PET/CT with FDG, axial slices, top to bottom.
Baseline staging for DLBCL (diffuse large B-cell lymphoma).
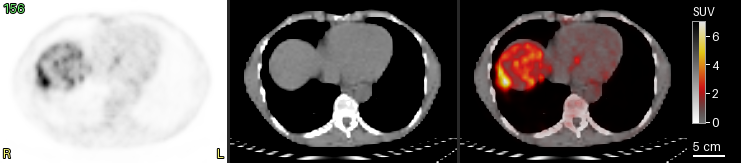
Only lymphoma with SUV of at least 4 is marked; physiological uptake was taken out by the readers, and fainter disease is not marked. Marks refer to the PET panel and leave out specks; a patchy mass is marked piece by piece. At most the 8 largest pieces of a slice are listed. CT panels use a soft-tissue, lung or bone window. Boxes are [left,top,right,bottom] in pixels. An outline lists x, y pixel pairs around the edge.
Slice 156, abdomen: tumour on the right, outline [39, 66, 38, 78, 41, 86, 47, 87, 51, 83, 39, 65], SUVmax 7.4.
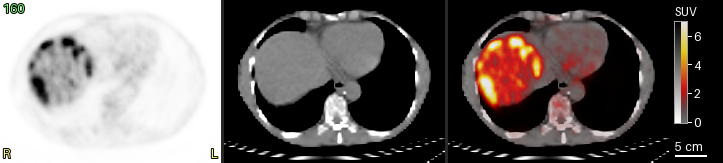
Slice 160, abdomen: tumour on the right, box [30,61,35,69], SUVmax 6.3; on the right, outline [33, 74, 30, 83, 36, 91, 38, 99, 46, 105, 48, 92, 46, 82, 42, 76], SUVmax 8.7; on the right, box [38,41,53,51], SUVmax 8.6; in the liver, outline [62, 38, 61, 45, 64, 48, 71, 47, 71, 55, 76, 62, 85, 47, 78, 46, 73, 38], SUVmax 8.7; on the right, box [86,59,91,76], SUVmax 6.7.
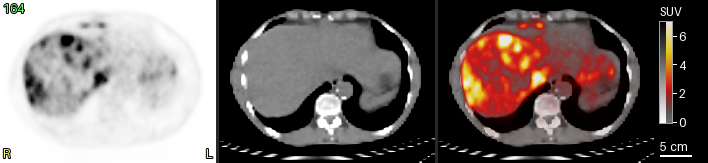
Slice 164, abdomen: tumour in the liver, outline [26, 61, 25, 88, 28, 91, 28, 99, 31, 104, 35, 104, 38, 99, 43, 102, 48, 95, 43, 90, 43, 82, 36, 80, 33, 69, 26, 60], SUVmax 7.4; in the liver, box [41,38,48,48], SUVmax 5.5; in the liver, box [61,36,84,51], SUVmax 10.3; in the liver, box [64,53,73,64], SUVmax 5.6; on the right, box [82,56,91,69], SUVmax 6.4; near the midline, box [94,71,107,89], SUVmax 7.8.
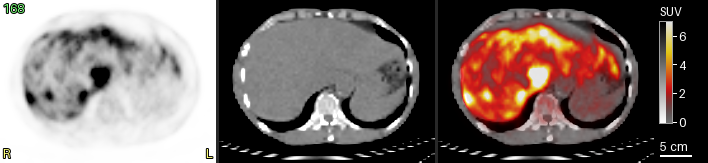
Slice 168, abdomen: tumour on the right, outline [26, 86, 25, 98, 31, 107, 38, 104, 38, 100], SUVmax 9.9; in the liver, box [43,89,53,102], SUVmax 8.0; on both sides of the midline, outline [103, 25, 98, 30, 90, 28, 83, 35, 81, 33, 64, 31, 57, 40, 64, 43, 64, 47, 72, 42, 77, 51, 81, 51, 81, 45, 85, 41, 96, 43, 101, 38, 120, 53, 135, 47, 134, 41, 126, 41], SUVmax 9.7; in the liver, box [66,49,74,61], SUVmax 4.9; in the liver, box [66,112,76,117], SUVmax 5.3; on the right, outline [94, 64, 89, 76, 94, 80, 94, 85, 90, 92, 82, 89, 76, 95, 79, 108, 86, 104, 91, 94, 104, 89, 112, 76, 111, 66], SUVmax 10.8; on the left, box [160,49,168,61], SUVmax 5.9; on the left, box [173,59,180,74], SUVmax 5.5.
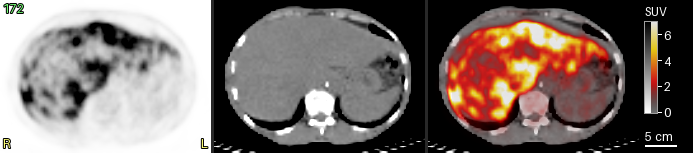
Slice 172, abdomen: tumour on the right, outline [29, 83, 27, 89, 19, 90, 26, 108, 37, 103, 34, 98, 34, 87], SUVmax 9.7; in the liver, box [23,69,30,79], SUVmax 5.7; in the liver, box [43,89,53,99], SUVmax 5.6; on both sides of the midline, outline [97, 21, 85, 25, 80, 30, 64, 28, 58, 33, 59, 36, 64, 33, 69, 38, 66, 45, 74, 48, 83, 46, 90, 36, 96, 38, 100, 36, 102, 43, 107, 46, 118, 46, 125, 51, 136, 49, 139, 51, 144, 43, 148, 46, 153, 45, 149, 38, 134, 36, 116, 25], SUVmax 11.0; in the liver, outline [69, 79, 66, 82, 64, 97, 70, 97, 74, 101, 74, 105, 63, 115, 72, 120, 79, 117, 79, 111, 90, 92, 81, 87, 81, 82], SUVmax 10.4; near the midline, outline [116, 56, 110, 61, 84, 59, 82, 64, 79, 62, 81, 73, 89, 76, 89, 81, 90, 82, 93, 74, 96, 78, 92, 92, 101, 89, 107, 83, 109, 73, 114, 69, 112, 65, 119, 61], SUVmax 8.9; on the left, box [140,61,147,71], SUVmax 6.6; on the left, box [160,43,170,51], SUVmax 5.2.
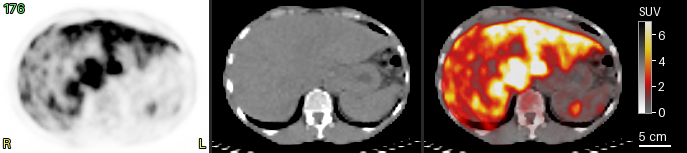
Slice 176, abdomen: tumour on the right, box [20,92,31,102], SUVmax 5.3; on the right, box [21,59,25,66], SUVmax 5.4; in the liver, box [25,84,31,89], SUVmax 4.2; on the right, box [31,39,38,48], SUVmax 6.1; on the right, box [43,31,48,36], SUVmax 4.8; in the liver, outline [53, 93, 48, 98, 48, 109, 64, 113, 64, 112, 56, 103], SUVmax 6.8; on both sides of the midline, outline [90, 20, 88, 23, 68, 25, 59, 31, 69, 46, 81, 41, 86, 33, 98, 33, 104, 52, 103, 61, 98, 61, 94, 56, 84, 59, 82, 64, 76, 65, 79, 78, 69, 79, 66, 82, 64, 94, 76, 101, 76, 106, 69, 110, 70, 115, 79, 114, 79, 106, 84, 99, 83, 84, 92, 89, 99, 89, 109, 74, 120, 76, 122, 74, 122, 64, 115, 57, 119, 43, 125, 43, 128, 46, 132, 43, 135, 47, 138, 66, 143, 63, 138, 48, 140, 43, 143, 45, 143, 51, 148, 56, 153, 55, 154, 51, 159, 54, 167, 46, 178, 48, 179, 48, 165, 38, 137, 31, 111, 20], SUVmax 19.9.
On these slices: tumour at the level of the abdomen, partly in the liver, on both sides, SUVmax 19.9.